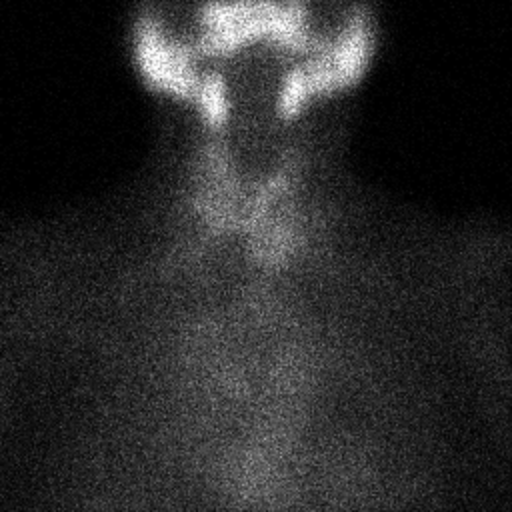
Anterior projection.
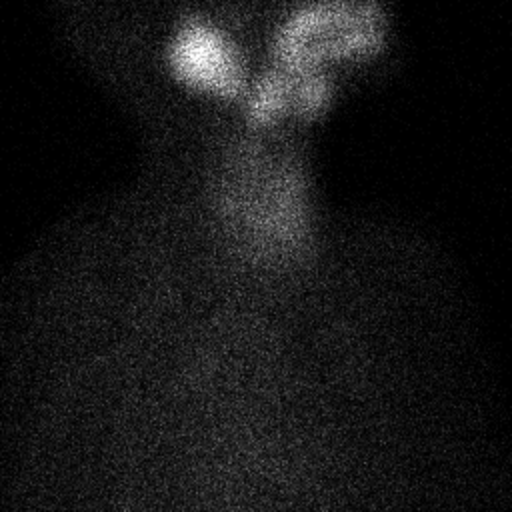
Right anterior oblique (RAO) projection.
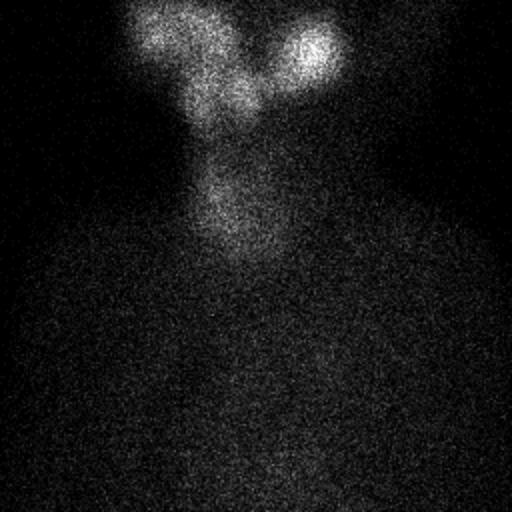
Left anterior oblique (LAO) projection.
Thyroid scan on a gamma camera (technetium-99m pertechnetate).
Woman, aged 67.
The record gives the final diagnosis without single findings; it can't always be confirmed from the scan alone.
The study was read as follows: multinodular goiter.